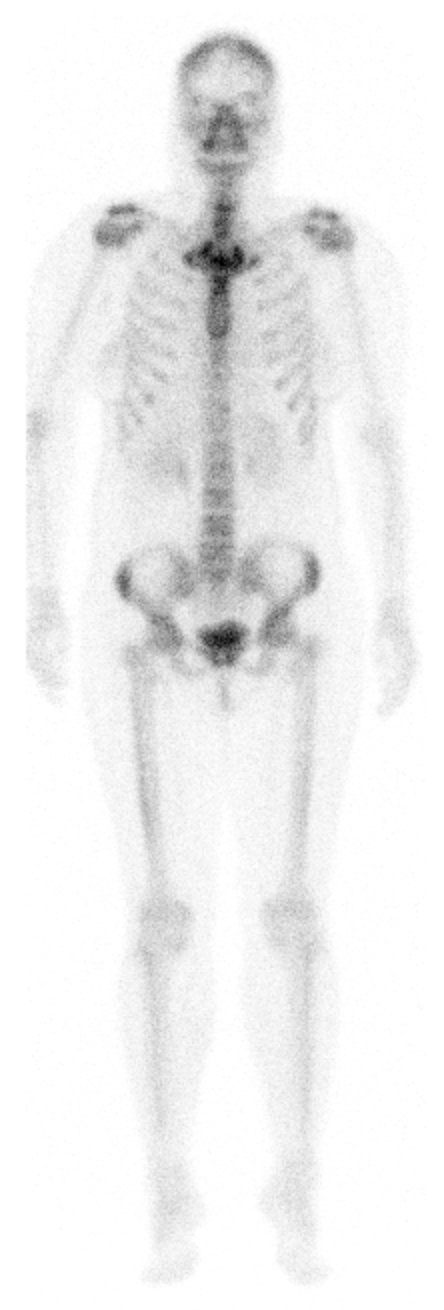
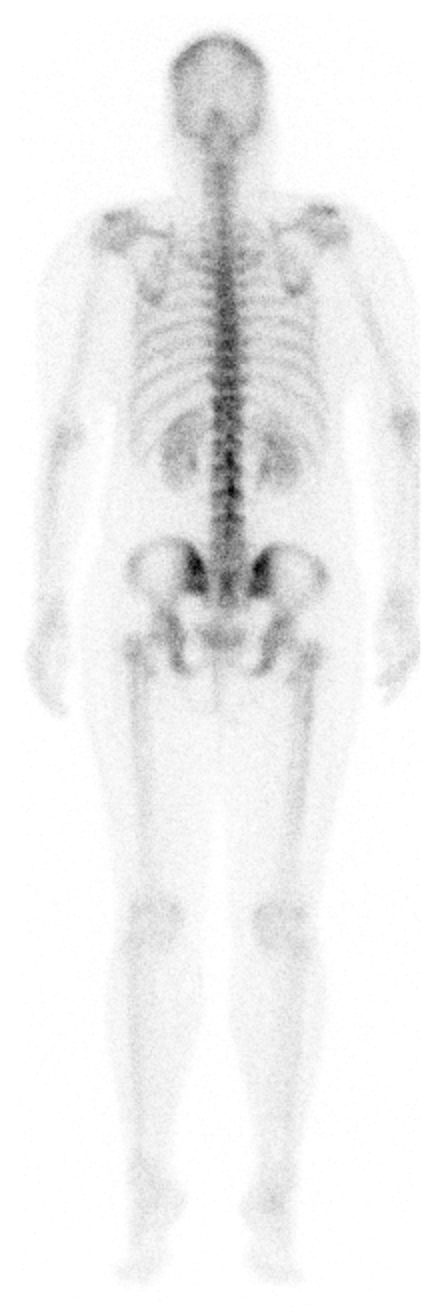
Whole-body Tc-99m MDP bone scan.
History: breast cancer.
Anterior and posterior views.
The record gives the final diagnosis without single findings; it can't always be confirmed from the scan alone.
Conclusion: no bone metastases.